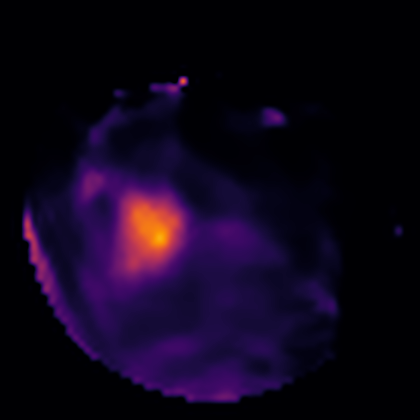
Tc-99m MIBI myocardial perfusion SPECT, CZT camera.
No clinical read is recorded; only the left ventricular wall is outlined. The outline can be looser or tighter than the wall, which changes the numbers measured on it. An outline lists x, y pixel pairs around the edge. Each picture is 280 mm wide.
The front of the chest is at the top and the patient's left on the right.
Transaxial slice 1 of 6, from the top down, 12 mm apart.
Wall outline [135, 192, 167, 194, 185, 213, 185, 242, 165, 268, 141, 269, 129, 275, 120, 266, 120, 213].
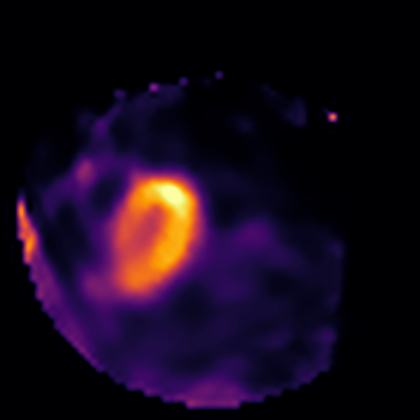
Slice 2.
Wall outline [163, 170, 189, 175, 203, 195, 203, 236, 189, 263, 167, 285, 135, 299, 128, 293, 116, 292, 108, 278, 114, 266, 114, 213, 134, 175, 158, 174].
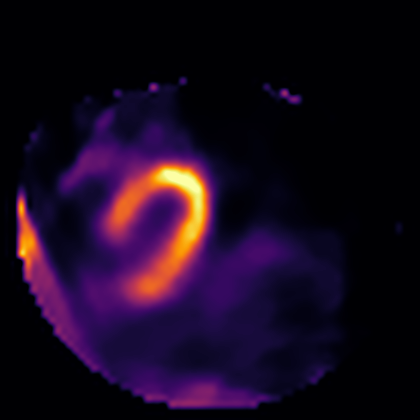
Slice 3.
Wall outline [163, 158, 194, 162, 209, 177, 209, 230, 191, 266, 167, 297, 130, 299, 126, 295, 126, 279, 148, 263, 174, 224, 180, 207, 163, 193, 121, 239, 108, 230, 108, 207, 126, 176].
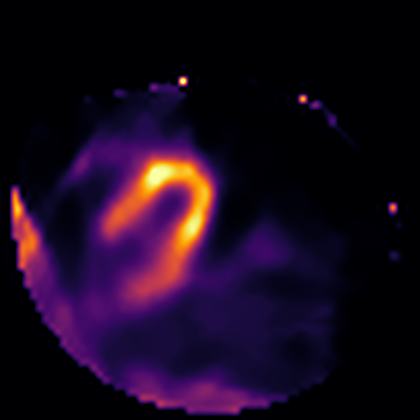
Slice 4.
Wall outline [147, 156, 194, 156, 215, 183, 215, 200, 209, 207, 203, 242, 191, 255, 183, 281, 152, 299, 130, 299, 126, 291, 132, 279, 154, 257, 156, 243, 186, 206, 185, 194, 171, 191, 134, 227, 112, 237, 104, 233, 102, 219, 108, 207, 134, 168].
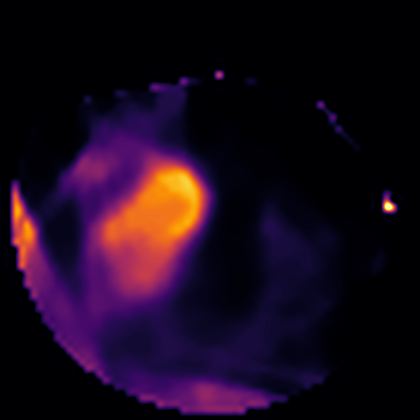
Slice 5.
Wall outline [153, 156, 176, 156, 191, 164, 209, 189, 209, 212, 189, 245, 173, 261, 165, 281, 146, 293, 129, 293, 116, 281, 114, 267, 102, 254, 102, 219, 136, 185, 144, 165].
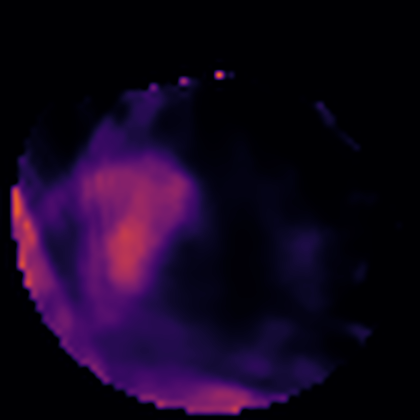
Slice 6.
Wall outline [163, 170, 178, 170, 185, 177, 185, 200, 179, 207, 179, 218, 171, 233, 151, 246, 136, 279, 118, 281, 108, 266, 108, 231, 126, 206, 126, 195, 133, 182].
Volume of the experts' 3D outline of the wall: 242 mL.